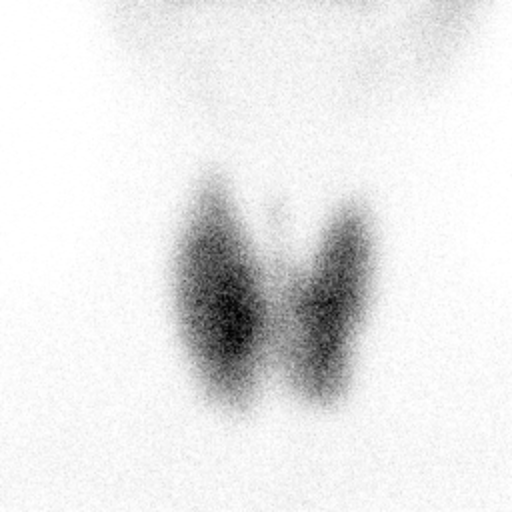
Planar thyroid scintigraphy, 99mTc-pertechnetate.
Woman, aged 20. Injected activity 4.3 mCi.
Anterior view.
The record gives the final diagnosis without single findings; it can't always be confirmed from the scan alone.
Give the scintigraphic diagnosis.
Diffuse goiter.